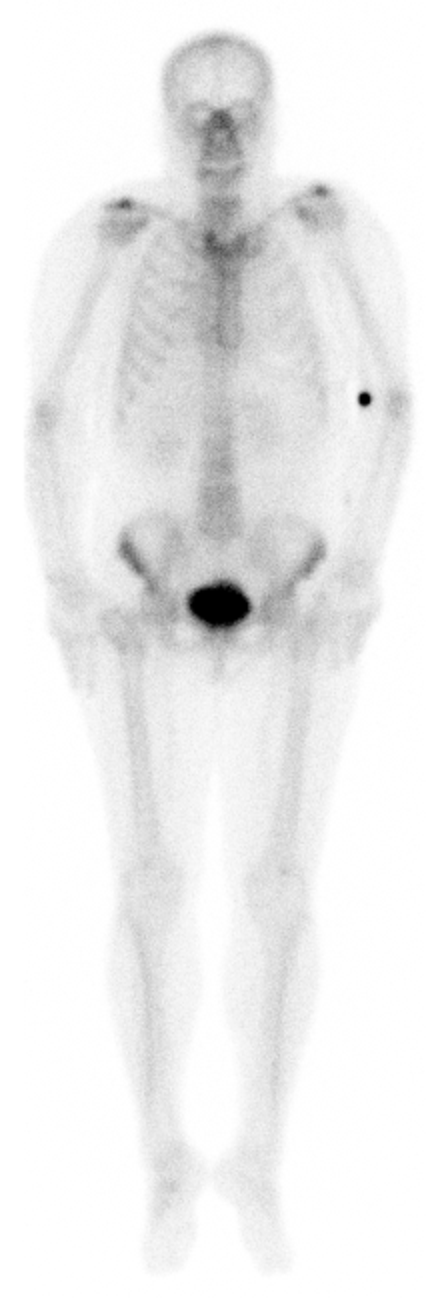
Anterior view.
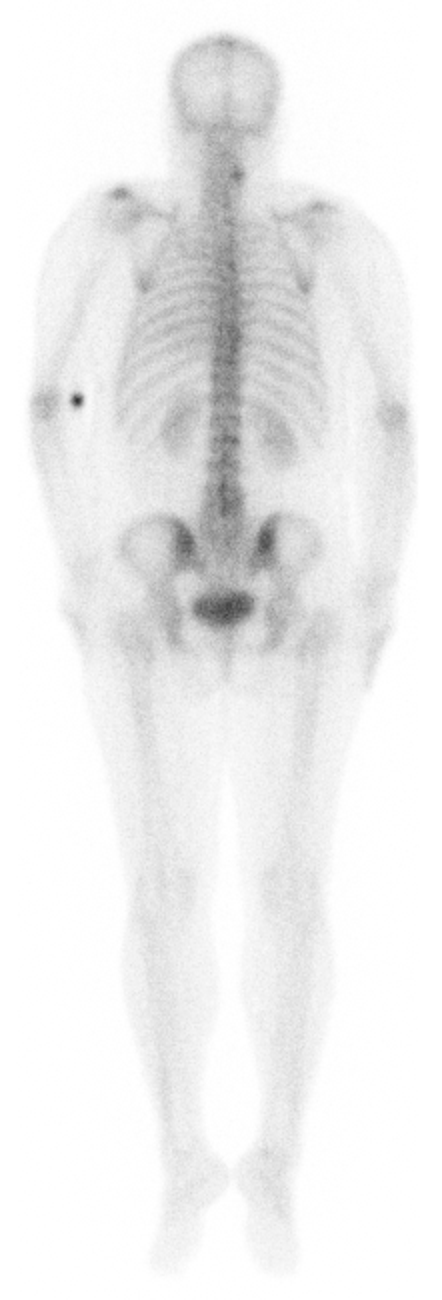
Posterior view.
Bone scintigraphy of the whole body.
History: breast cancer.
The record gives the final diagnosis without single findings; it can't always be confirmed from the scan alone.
Nuclear physician's diagnosis: no bone metastases.